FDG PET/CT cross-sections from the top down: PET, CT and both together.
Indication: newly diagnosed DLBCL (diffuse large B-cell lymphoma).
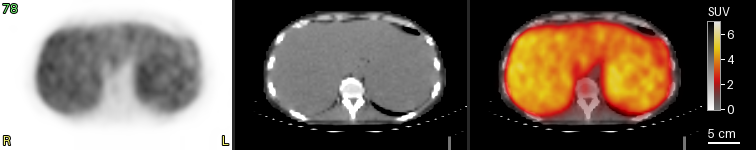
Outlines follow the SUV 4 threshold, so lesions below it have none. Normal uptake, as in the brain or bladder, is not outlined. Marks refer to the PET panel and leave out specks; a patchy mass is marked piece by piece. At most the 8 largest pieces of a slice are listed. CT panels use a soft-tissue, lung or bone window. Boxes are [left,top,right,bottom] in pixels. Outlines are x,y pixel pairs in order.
Slice 78, abdomen:
- On the left, box [127,30,135,42], SUVmax 4.5
- In the spleen, outline [156,50,168,58,174,58,176,54,178,54,182,58,180,64,190,70,194,76,194,80,184,80,184,90,192,92,188,94,180,94,182,102,178,108,170,108,166,98,146,100,140,98,138,92,138,66], SUVmax 5.3
- On the left, box [157,38,162,45], SUVmax 4.2
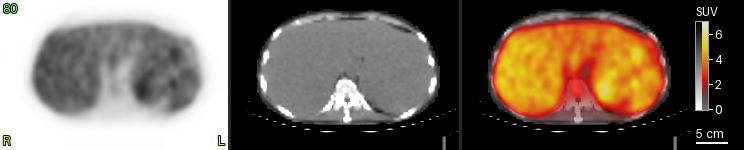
Slice 80, abdomen:
- On the left, box [125,30,133,40], SUVmax 4.2
- In the spleen, outline [152,30,158,34,158,46,174,44,182,52,182,62,180,68,190,68,194,74,194,84,188,82,184,86,184,96,188,102,182,108,174,110,170,106,170,90,164,94,154,94,150,102,144,102,136,96,134,90,136,76,140,72,144,58,150,52,146,46,144,36], SUVmax 5.8
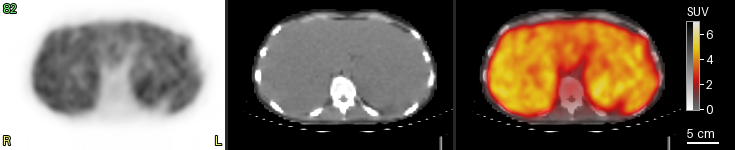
Slice 82, abdomen:
- On the left, box [120,25,130,38], SUVmax 4.2
- In the spleen, outline [138,26,156,28,164,34,172,44,174,50,178,46,184,46,186,48,184,52,188,58,182,64,182,68,190,68,190,74,196,80,198,86,188,94,190,100,182,108,172,108,172,102,176,100,174,90,158,98,152,104,146,104,136,96,136,82,148,70,158,74,158,64,150,56,150,52,146,50,140,54,148,46,140,40], SUVmax 5.7
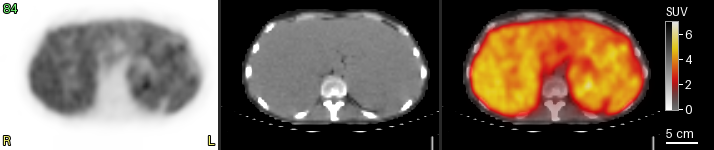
Slice 84, abdomen: tumour in the spleen, outline [141,33,143,46,138,52,141,55,146,55,153,62,154,68,163,70,167,68,168,71,161,73,154,83,146,73,139,83,133,86,133,95,155,108,159,98,169,93,170,109,180,108,193,95,195,87,198,85,195,78,185,76,183,54,185,45,174,47,166,43,163,46,163,51,156,55,150,51,155,42,155,33], SUVmax 6.1.
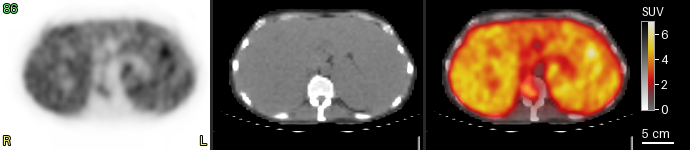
Slice 86, abdomen:
- On the left, outline [138,23,135,32,140,37,140,41,139,42,137,40,131,40,122,46,123,50,134,48,142,54,148,41,158,37,148,29,145,23], SUVmax 4.8
- In the spleen, outline [161,40,156,48,150,48,155,57,155,61,152,64,152,77,149,80,133,78,135,84,127,89,127,94,131,98,138,103,144,103,148,108,155,107,161,94,166,103,170,100,173,105,177,105,184,95,188,94,188,89,193,84,193,77,189,70,176,85,170,81,178,72,178,59,175,56,175,48,167,40], SUVmax 6.5
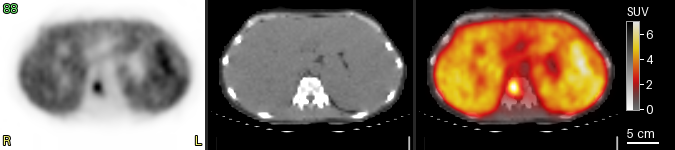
Slice 88, abdomen:
- In bone, near the midline, box [92,80,103,93], SUVmax 7.1
- On the left, outline [126,24,123,30,127,34,127,42,122,50,129,53,142,43,139,34,147,35,148,31,139,25,129,27], SUVmax 4.8
- In the spleen, outline [156,40,152,44,152,49,147,51,147,61,150,67,142,84,139,88,132,80,125,83,125,95,134,98,138,105,143,105,150,110,167,108,172,105,188,87,187,75,182,73,173,62,175,51,164,40], SUVmax 6.9
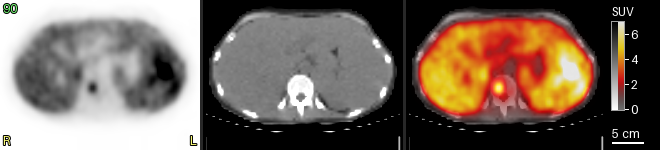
Slice 90, abdomen:
- In bone, near the midline, box [87,83,98,93], SUVmax 6.0
- On the left, outline [125,28,122,34,125,37,125,41,120,43,120,51,135,45,138,40,133,34,132,28], SUVmax 4.5
- In the spleen, outline [151,40,146,48,142,46,145,66,137,87,128,88,125,91,127,104,133,108,149,106,157,108,160,105,167,105,178,97,180,89,183,87,183,64,178,62,178,56,170,49,169,45], SUVmax 10.9
These slices show tumour at the level of the abdomen, mostly in the spleen; the highest SUV on them is 10.9.